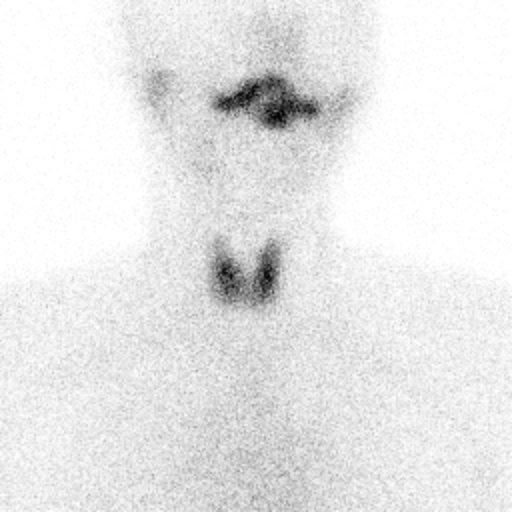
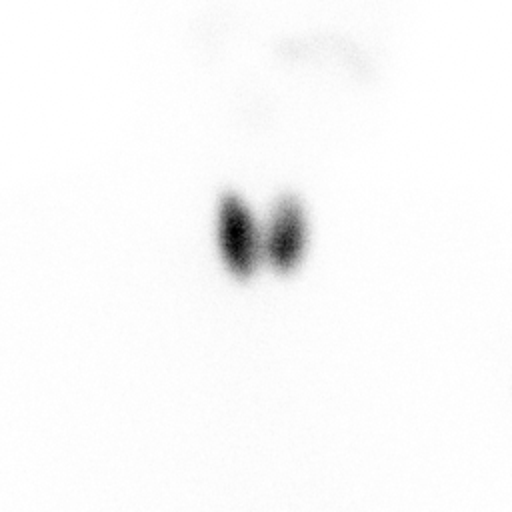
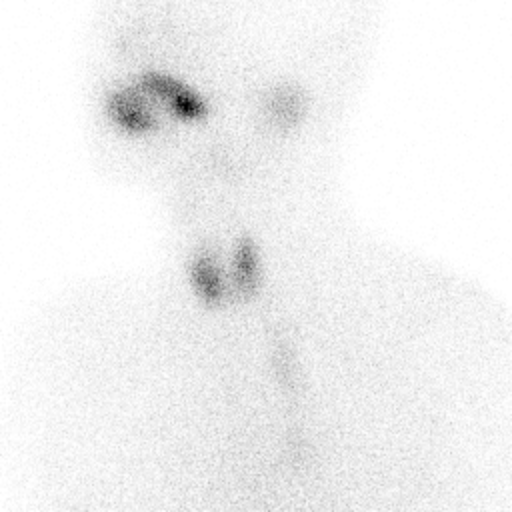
Planar thyroid scintigraphy, 99mTc-pertechnetate.
Anterior, right anterior oblique and left anterior oblique views.
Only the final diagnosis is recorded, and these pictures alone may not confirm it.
Conclusion: diffuse goiter.